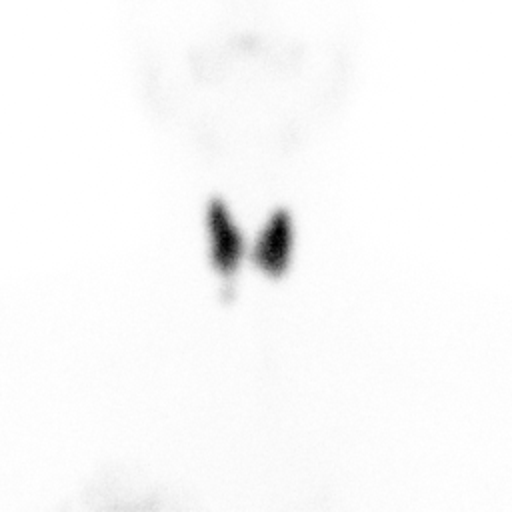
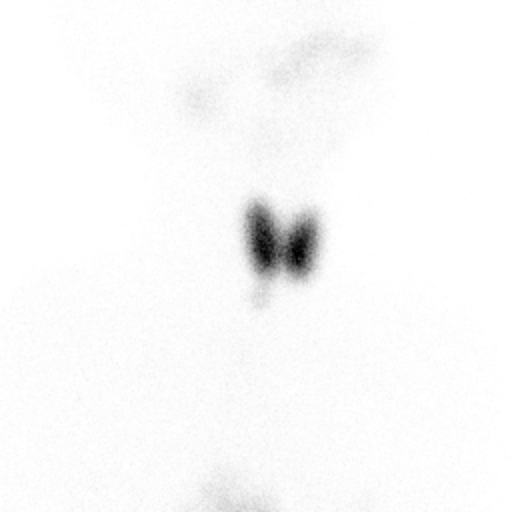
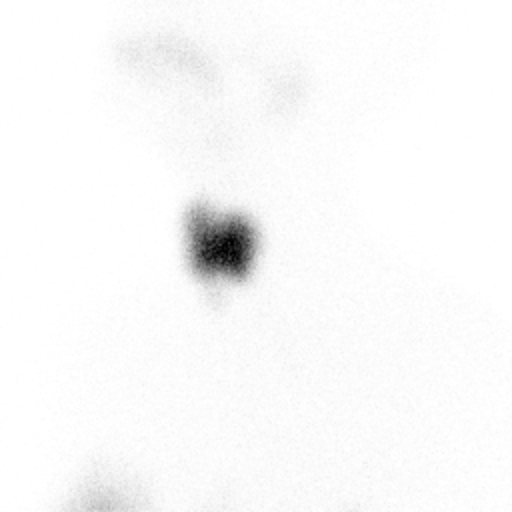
Thyroid scintigraphy with Tc-99m pertechnetate.
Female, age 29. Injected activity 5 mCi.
Anterior, right anterior oblique and left anterior oblique views.
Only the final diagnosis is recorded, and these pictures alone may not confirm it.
Nuclear physician's diagnosis: diffuse goiter.